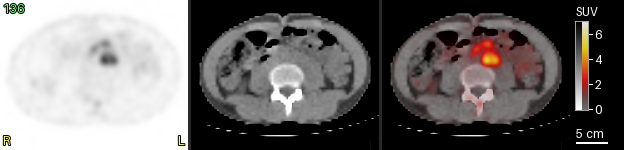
Axial 18F-FDG PET/CT slices; each shows PET in inverted grey, CT and fused PET/CT.
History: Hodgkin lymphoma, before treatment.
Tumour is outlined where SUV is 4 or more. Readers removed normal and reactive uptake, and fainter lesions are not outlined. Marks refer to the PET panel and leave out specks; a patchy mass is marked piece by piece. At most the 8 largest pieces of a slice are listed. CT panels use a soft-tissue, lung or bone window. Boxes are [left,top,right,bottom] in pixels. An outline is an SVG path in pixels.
Slice 136, abdomen: tumour on the left, box [103,55,115,62], SUVmax 5.1.
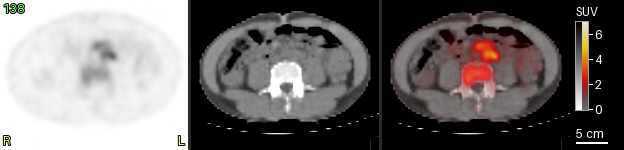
Slice 138, abdomen: tumour on the left, box [108,52,115,58], SUVmax 4.5.
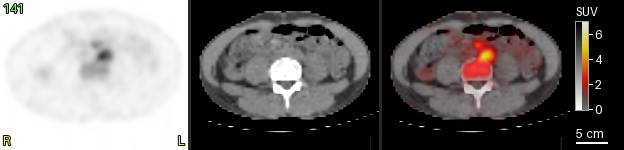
Slice 141, abdomen: tumour on the left, box [98,53,110,60], SUVmax 5.4.
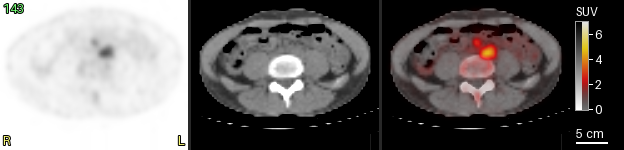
Slice 143, abdomen: tumour on the left, box [100,50,110,55], SUVmax 4.7.
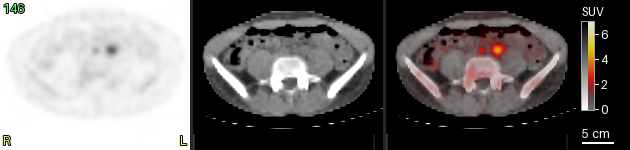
Slice 146, pelvis: tumour on the left, box [110,47,115,53], SUVmax 4.4.
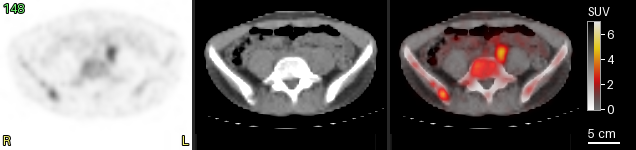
Slice 148, pelvis: tumour on the left, box [110,50,115,57], SUVmax 4.6.
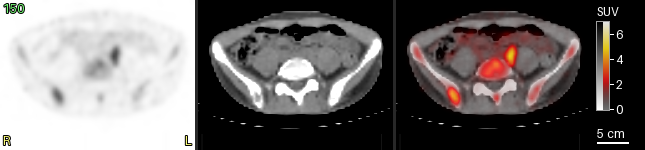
Slice 150, pelvis:
- In bone, on the right, box [55,93,60,100], SUVmax 4.3
- On the left, box [112,50,118,60], SUVmax 5.1
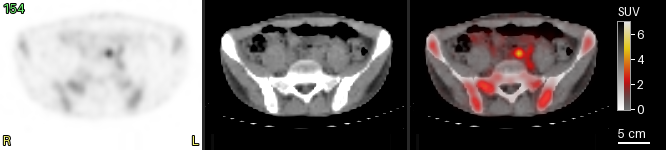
Slice 154, pelvis: tumour on the left, box [107,52,112,55], SUVmax 4.8.
These slices show tumour from the abdomen to the pelvis, on both sides; the highest SUV on them is 5.4.